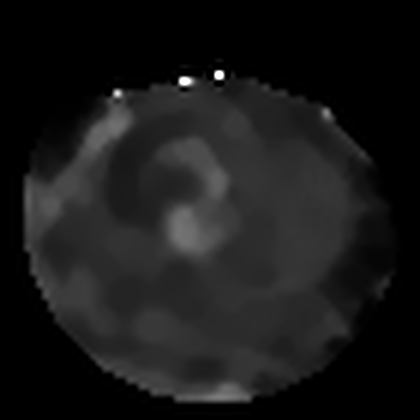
Cardiac SPECT, 99mTc-sestamibi at rest.
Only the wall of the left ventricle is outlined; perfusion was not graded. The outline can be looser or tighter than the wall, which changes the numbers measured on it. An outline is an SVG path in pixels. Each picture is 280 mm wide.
The front of the chest is at the top and the patient's left on the right.
Transaxial slice 1 of 7, from the top down, 12 mm apart.
Wall outline M177 210L191 212L209 237L200 251H183L163 237L162 225Z.
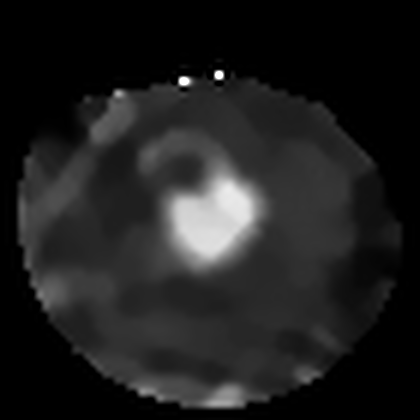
Slice 2.
Wall outline M208 168H230L251 182L263 195V218L249 245L233 261L218 269H189L156 241V202L171 192H188L201 185Z.
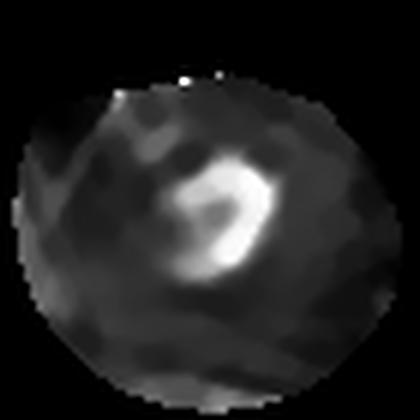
Slice 3.
Wall outline M231 150L281 183V206L275 213V224L242 269L212 281H183L170 269L168 261L180 248L186 225L176 215L158 208L156 196L177 180L197 172L213 156H224Z.
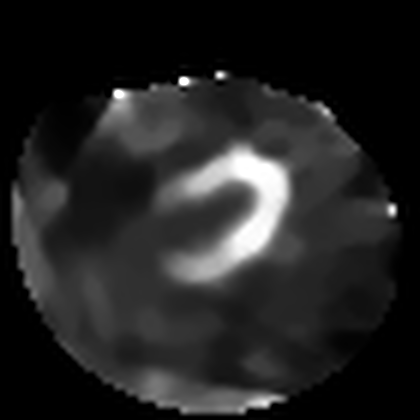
Slice 4.
Wall outline M237 138L249 139L261 156H278L293 166V206L281 225V236L269 255L237 269L224 281H177L168 272L170 258L177 252H194L209 244L244 209L246 196L241 191H219L200 203H160L156 195L171 180L221 154Z.
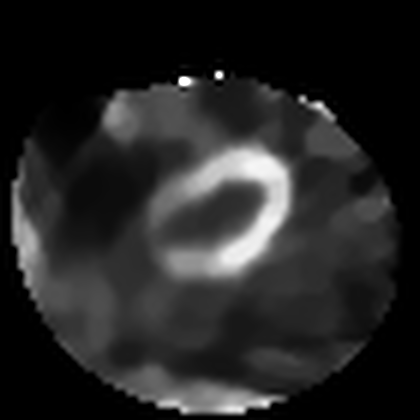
Slice 5.
Wall outline M243 138H260L293 171V212L281 225L275 248L254 269L224 281H189L182 275H171L158 256L162 248L206 246L230 234L258 206V190L253 185H225L200 203H183L154 225L146 214L150 201L204 152L236 144Z.
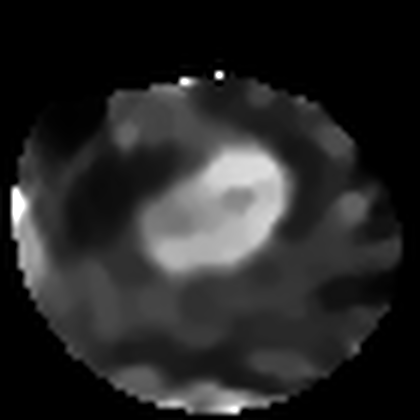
Slice 6.
Wall outline M232 138H254L285 168L287 212L275 225L273 239L230 275H165L138 253V219L145 206L155 202L174 182L185 178L206 151L223 150Z.
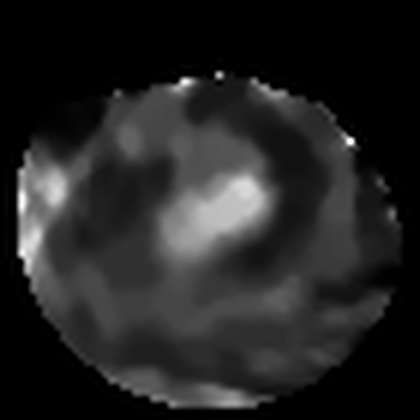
Slice 7.
Wall outline M243 156H254L263 165L269 212L251 231L231 239L212 257L188 269H177L156 248V219L176 193L189 191L194 181L206 180Z.
Outlined in 3D, the left ventricular wall measures 346 mL.